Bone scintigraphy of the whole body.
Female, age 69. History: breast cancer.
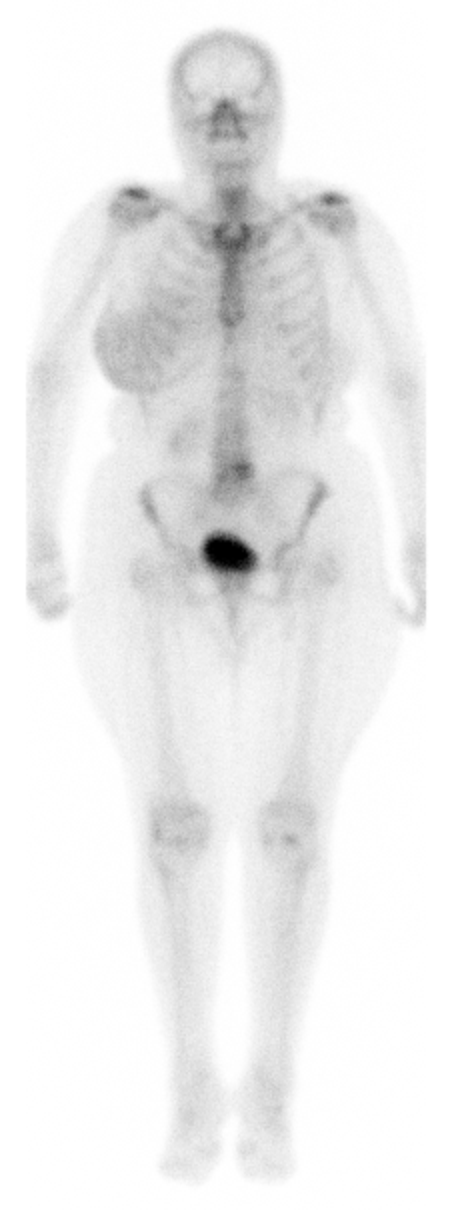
Anterior.
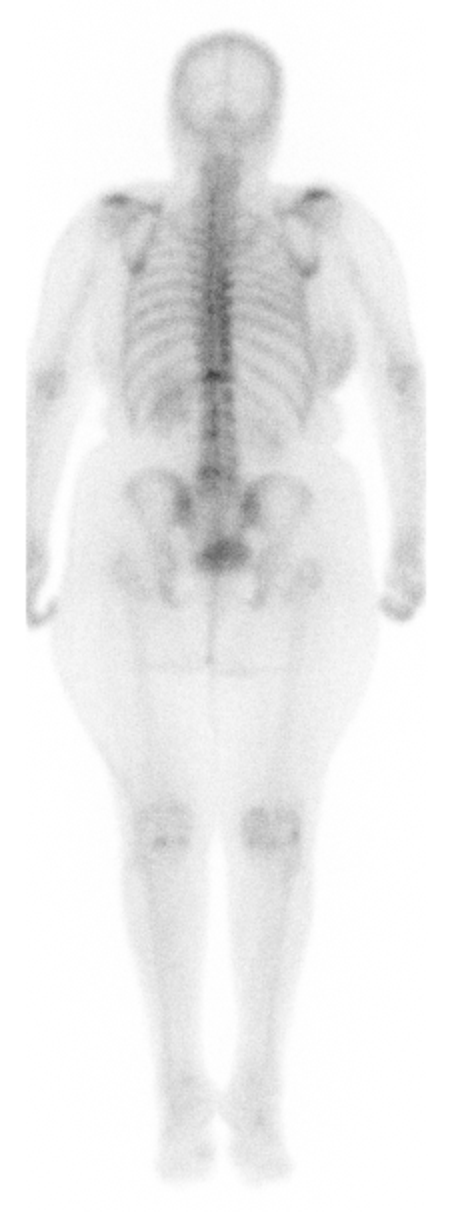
Posterior.
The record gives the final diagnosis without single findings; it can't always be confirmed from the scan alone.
Conclusion: no bone metastases.